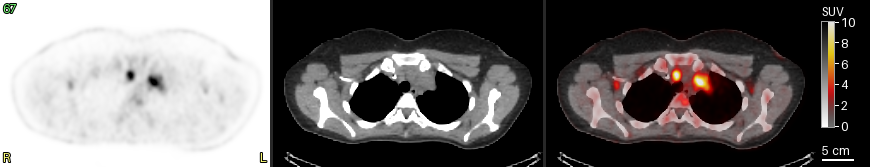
Axial 18F-FDG PET/CT slices; each shows PET in inverted grey, CT and fused PET/CT.
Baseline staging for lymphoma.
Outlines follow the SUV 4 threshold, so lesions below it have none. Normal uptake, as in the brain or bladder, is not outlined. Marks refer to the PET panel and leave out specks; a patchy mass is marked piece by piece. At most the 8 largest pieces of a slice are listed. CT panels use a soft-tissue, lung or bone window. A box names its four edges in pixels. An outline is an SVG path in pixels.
Slice 67, chest: tumour in the mediastinum, near the midline, box left=126, top=70, right=135, bottom=82, SUVmax 11.0; in the mediastinum, on the left, box left=147, top=75, right=164, bottom=90, SUVmax 11.7.
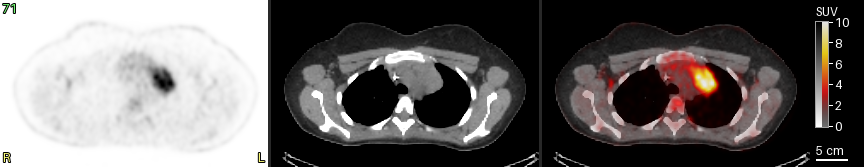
Slice 71, chest: tumour in the mediastinum, on the left, outline M149 66L152 85L157 90L163 94H168L174 90L176 82L165 68H153Z, SUVmax 10.3.
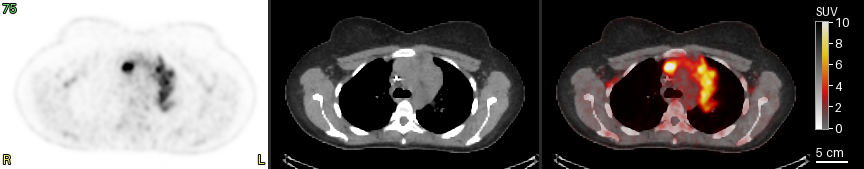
Slice 75, chest: tumour in the mediastinum, near the midline, box left=121, top=60, right=138, bottom=75, SUVmax 12.1; in the mediastinum, on the left, box left=144, top=61, right=152, bottom=70, SUVmax 4.4; in the mediastinum, on the left, outline M159 56V63L157 65L154 63V72L150 76L157 81L160 88L159 91L157 92L159 96L157 98V104L162 111H167L172 106V102H168L167 99L174 89L172 85V80L174 78V70L166 69V66L159 55Z, SUVmax 9.7.
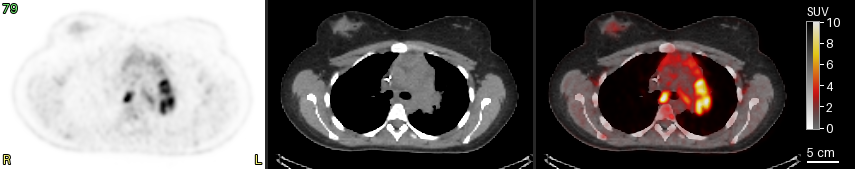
Slice 79, chest: tumour in the mediastinum, near the midline, box left=123, top=91, right=135, bottom=102, SUVmax 11.5; on the left, box left=145, top=94, right=154, bottom=104, SUVmax 5.6; on the left, box left=154, top=62, right=159, bottom=67, SUVmax 4.3; on the left, outline M162 79L157 84L159 88V95L162 97L159 101V112L161 114H166L173 110L176 101L174 99L173 89L171 88L169 80Z, SUVmax 10.7; on the left, box left=159, top=70, right=164, bottom=73, SUVmax 4.5.
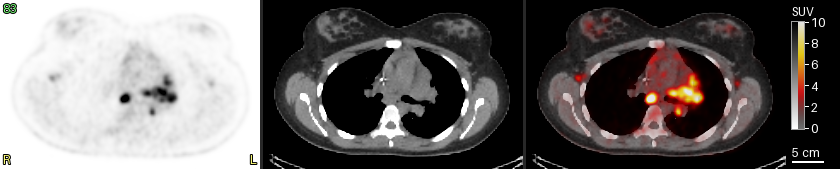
Slice 83, chest: tumour in the mediastinum, near the midline, box left=120, top=92, right=132, bottom=104, SUVmax 15.2; on the left, outline M165 75L162 78L161 85H156L151 89H144L142 95L144 97H151L157 102H168L169 104H173L178 96L171 89L173 81L169 79V75Z, SUVmax 11.6; on the left, box left=149, top=108, right=156, bottom=116, SUVmax 7.9.
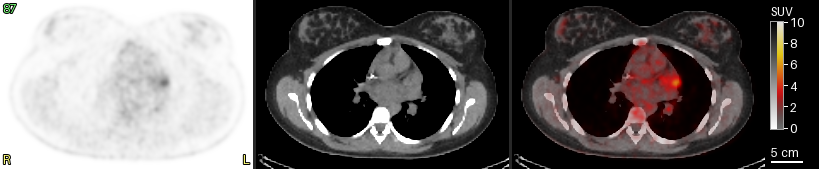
Slice 87, chest: tumour on the left, box left=161, top=79, right=168, bottom=87, SUVmax 5.5.
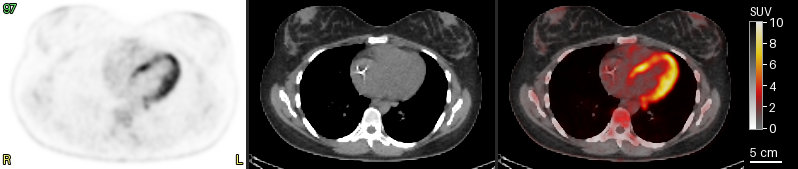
Slice 97, chest: tumour on the left, box left=145, top=104, right=149, bottom=108, SUVmax 4.9.
On these slices: tumour at the level of the chest, mostly in the mediastinum, SUVmax 15.2.
Histology: Hodgkin lymphoma.